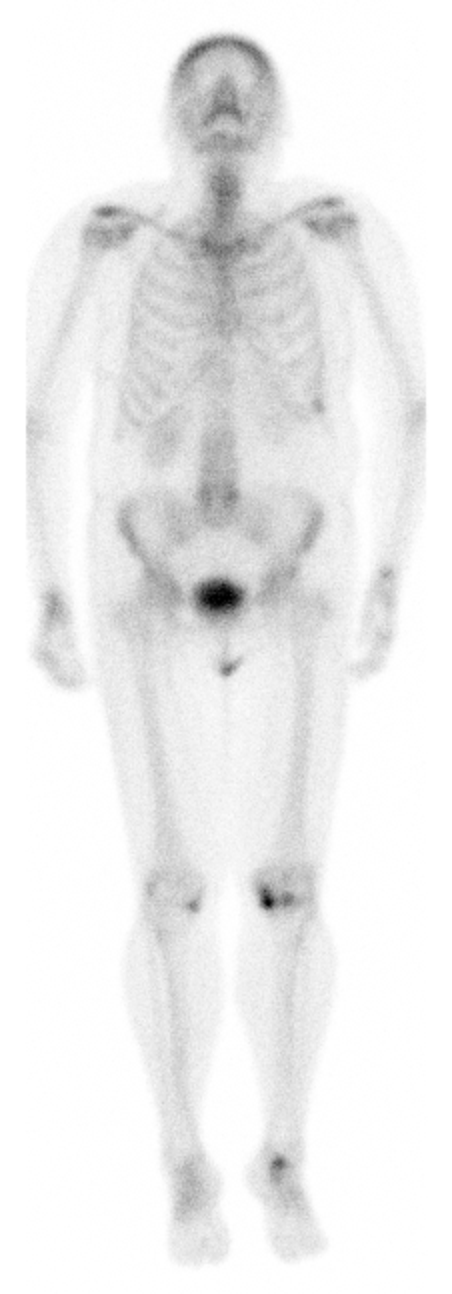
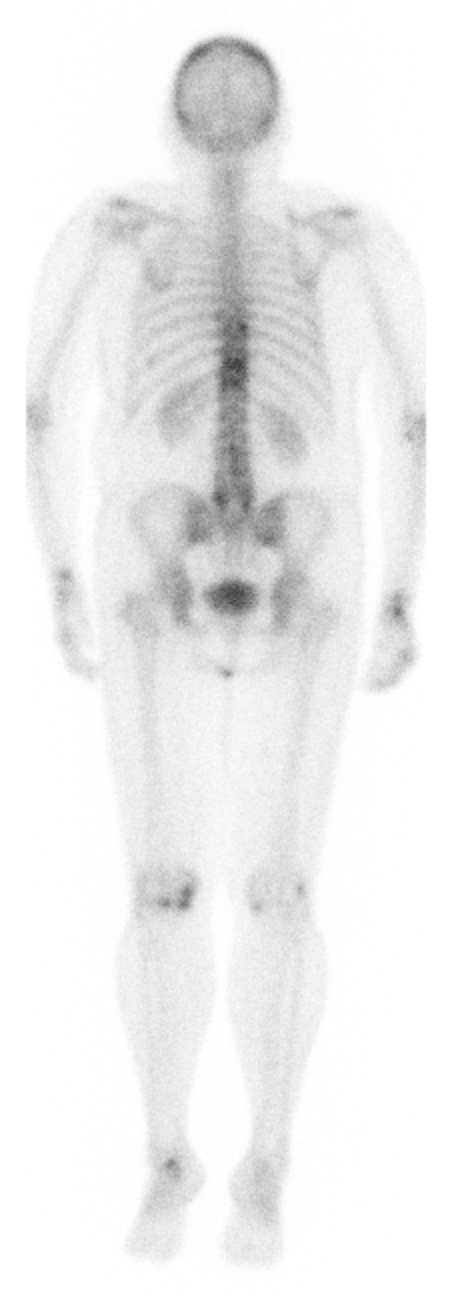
Whole-body Tc-99m MDP bone scan.
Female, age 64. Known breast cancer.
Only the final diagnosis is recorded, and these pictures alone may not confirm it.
{"views": ["anterior", "posterior"], "diagnosis": "no bone metastases"}